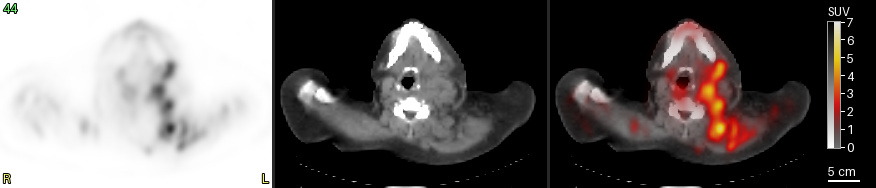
FDG PET/CT cross-sections from the top down: PET, CT and both together.
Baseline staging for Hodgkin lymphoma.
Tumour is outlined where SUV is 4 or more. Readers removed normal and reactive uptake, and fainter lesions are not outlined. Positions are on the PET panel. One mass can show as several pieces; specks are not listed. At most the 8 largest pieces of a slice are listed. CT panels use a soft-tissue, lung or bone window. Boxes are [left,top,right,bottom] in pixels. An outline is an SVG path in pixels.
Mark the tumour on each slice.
Slice 44, neck: tumour on the left, box [155,85,162,95], SUVmax 4.7; on the left, box [165,65,172,75], SUVmax 4.6; on the left, box [165,100,172,110], SUVmax 5.0; on the left, box [165,123,175,133], SUVmax 6.0.
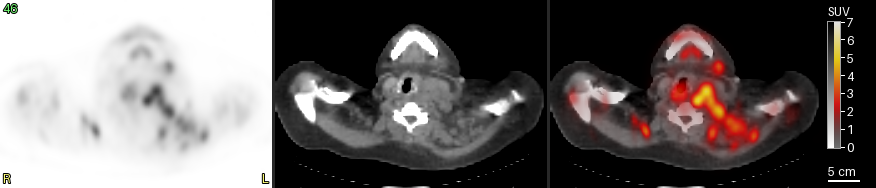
Slice 46, lower neck and thoracic inlet: tumour on the left, outline M153 88L145 98V106L156 98H159L161 106H162L160 89Z, SUVmax 5.4; on the left, box [165,108,172,115], SUVmax 4.8.
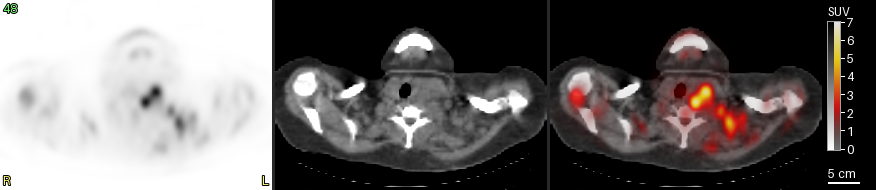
Slice 48, lower neck and thoracic inlet: tumour on the left, outline M153 87L146 97L142 98L143 108L160 97V88Z, SUVmax 6.5; on the left, box [177,120,182,128], SUVmax 4.7.
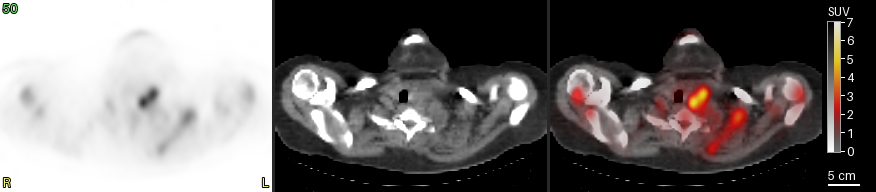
Slice 50, lower neck and thoracic inlet: tumour on the left, outline M154 90L140 100V107H147L149 102L155 99L157 93Z, SUVmax 5.6.
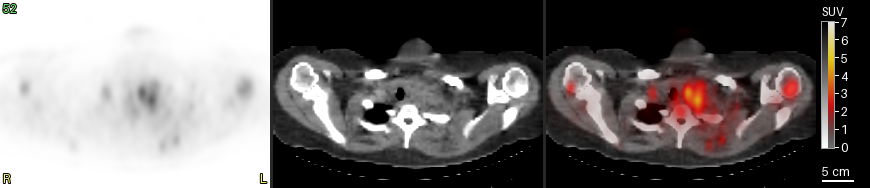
Slice 52, lower neck and thoracic inlet: tumour near the midline, box [140,90,143,95], SUVmax 4.0; on the left, box [150,98,153,103], SUVmax 4.3.
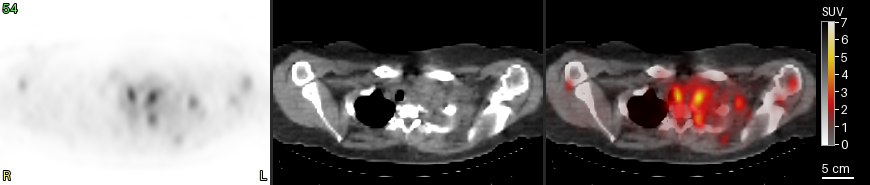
Slice 54, lower neck and thoracic inlet: tumour near the midline, box [130,90,135,100], SUVmax 4.9; on the left, box [150,92,155,103], SUVmax 5.1.
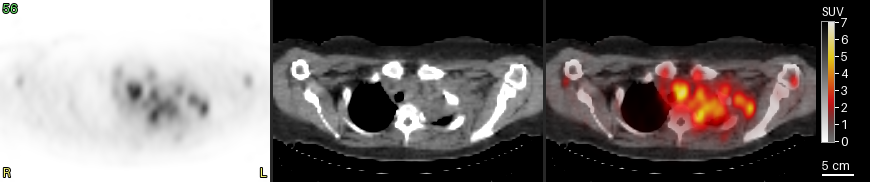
Slice 56, lower neck and thoracic inlet: tumour near the midline, box [128,85,142,100], SUVmax 5.9; on the left, outline M169 101L166 105H158L152 111L150 119L154 122L164 110L170 107L169 102Z, SUVmax 5.3; on the left, box [152,92,158,100], SUVmax 4.4; in the axilla, on the left, box [202,105,208,112], SUVmax 5.0.
On these slices: tumour from the neck to the thoracic inlet, SUVmax 6.5.